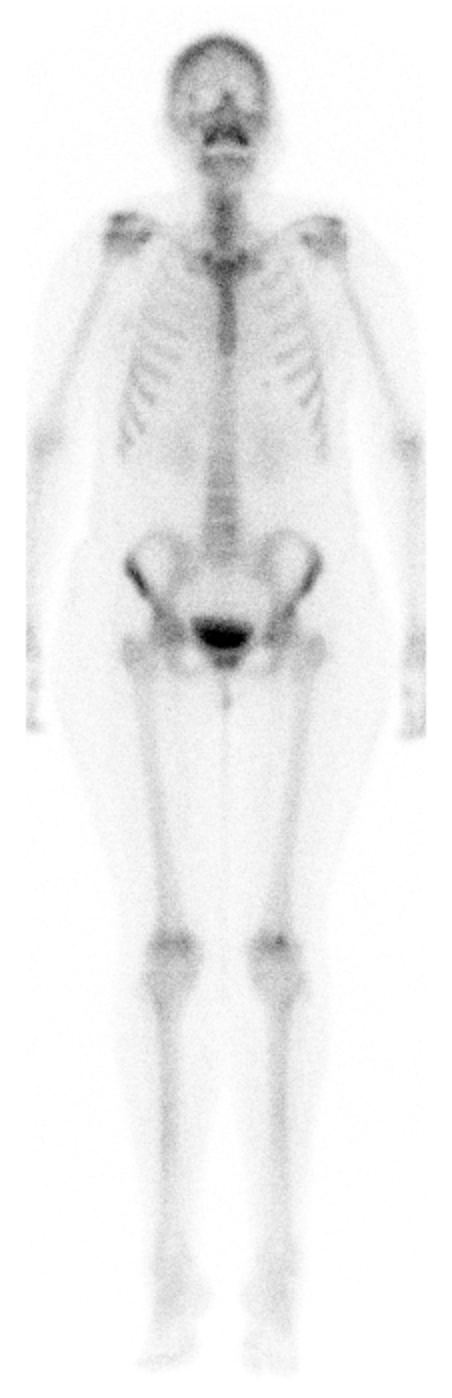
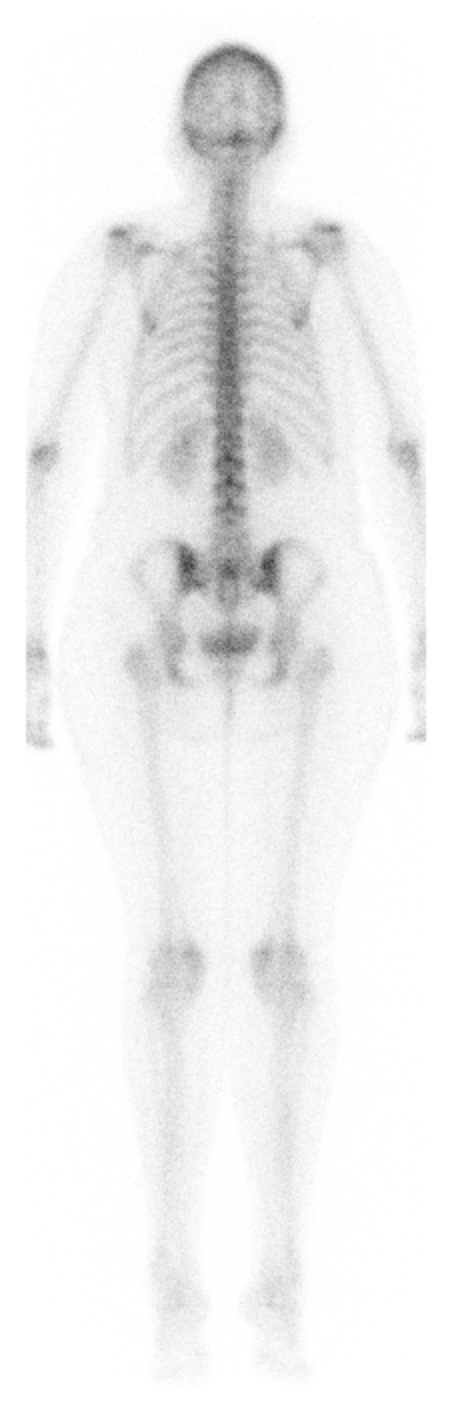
Whole-body bone scintigraphy with Tc-99m MDP.
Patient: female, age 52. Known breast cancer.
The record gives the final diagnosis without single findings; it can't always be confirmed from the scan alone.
{"views": ["anterior", "posterior"], "diagnosis": "no bone metastases"}